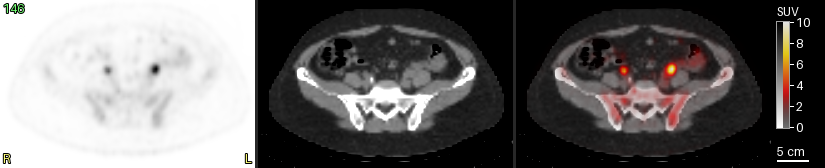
PET/CT with FDG, axial slices, top to bottom.
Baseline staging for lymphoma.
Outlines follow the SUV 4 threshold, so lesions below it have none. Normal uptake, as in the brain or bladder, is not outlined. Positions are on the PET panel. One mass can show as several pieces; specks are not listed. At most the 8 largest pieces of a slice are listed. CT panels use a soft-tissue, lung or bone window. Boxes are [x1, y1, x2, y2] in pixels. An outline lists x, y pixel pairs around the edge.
{"slice": 146, "level": "pelvis", "tumour": [{"place": "on the left", "box": [150, 65, 160, 75], "suv_max": 10.5}]}
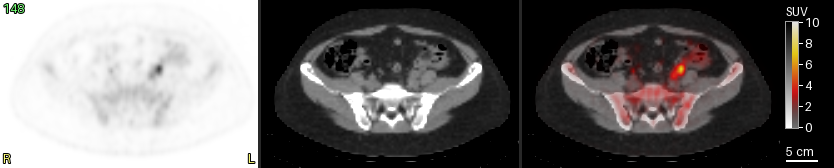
{"slice": 148, "level": "pelvis", "tumour": [{"place": "on the left", "box": [155, 65, 163, 75], "suv_max": 8.0}]}
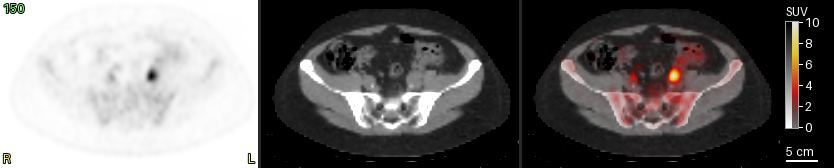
{"slice": 150, "level": "pelvis", "tumour": [{"place": "on the left", "box": [148, 68, 158, 83], "suv_max": 10.2}]}
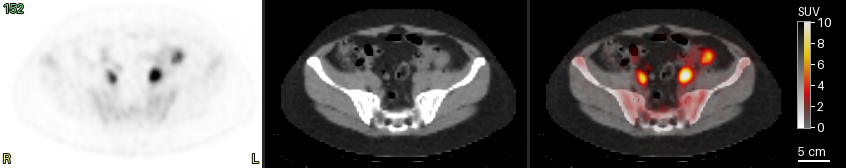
{"slice": 152, "level": "pelvis", "tumour": [{"place": "on the right", "box": [107, 73, 117, 85], "suv_max": 8.3}, {"place": "on the left", "box": [150, 68, 162, 83], "suv_max": 11.0}, {"place": "on the left", "box": [172, 50, 182, 63], "suv_max": 7.3}]}
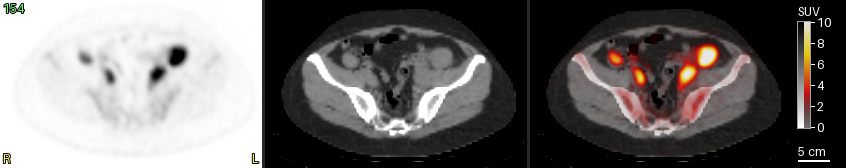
{"slice": 154, "level": "pelvis", "tumour": [{"place": "on the right", "box": [80, 53, 92, 63], "suv_max": 6.4}, {"place": "on the right", "box": [105, 70, 115, 85], "suv_max": 8.7}, {"place": "on the left", "box": [150, 65, 167, 87], "suv_max": 10.8}, {"place": "on the left", "outline": [173, 45, 167, 51, 167, 62, 175, 68, 187, 60, 187, 48], "suv_max": 11.6}]}
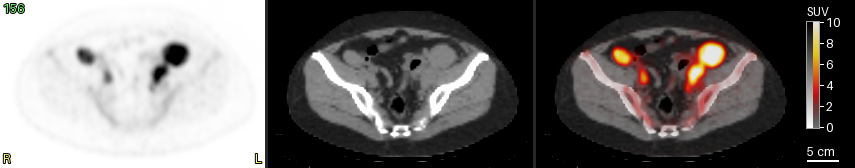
{"slice": 156, "level": "pelvis", "tumour": [{"place": "on the right", "box": [77, 48, 95, 65], "suv_max": 9.1}, {"place": "on the right", "box": [105, 70, 113, 83], "suv_max": 6.2}, {"place": "on the left", "outline": [168, 43, 162, 49, 162, 62, 158, 63, 150, 73, 152, 84, 149, 91, 150, 91, 154, 85, 162, 83, 172, 66, 173, 68, 179, 68, 188, 61, 190, 51, 187, 45], "suv_max": 12.6}]}
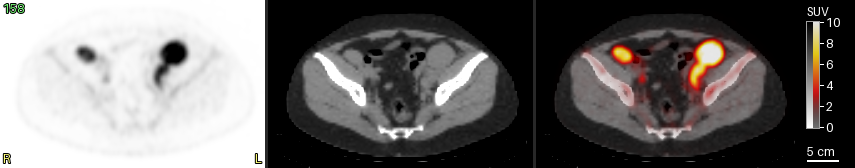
{"slice": 158, "level": "pelvis", "tumour": [{"place": "on the right", "box": [77, 48, 97, 63], "suv_max": 8.7}, {"place": "on the left", "outline": [171, 40, 160, 48, 162, 62, 155, 68, 155, 74, 152, 76, 158, 88, 163, 87, 163, 79, 171, 68, 182, 65, 188, 59, 188, 49, 185, 43], "suv_max": 11.9}]}
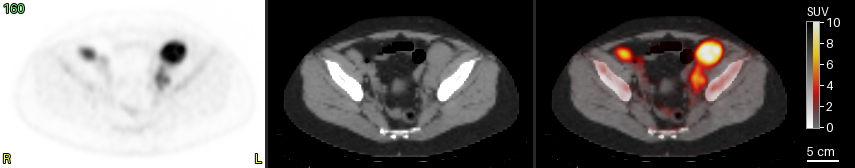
{"slice": 160, "level": "pelvis", "tumour": [{"place": "on the right", "box": [80, 48, 95, 60], "suv_max": 7.4}, {"place": "on the left", "outline": [161, 64, 155, 76, 155, 82, 160, 90, 170, 82, 162, 65], "suv_max": 6.4}, {"place": "on the left", "outline": [171, 40, 160, 48, 160, 60, 165, 65, 182, 63, 188, 54, 185, 43], "suv_max": 11.4}]}
On these slices: tumour at the level of the pelvis, on both sides, SUVmax 12.6.
Histology: follicular lymphoma.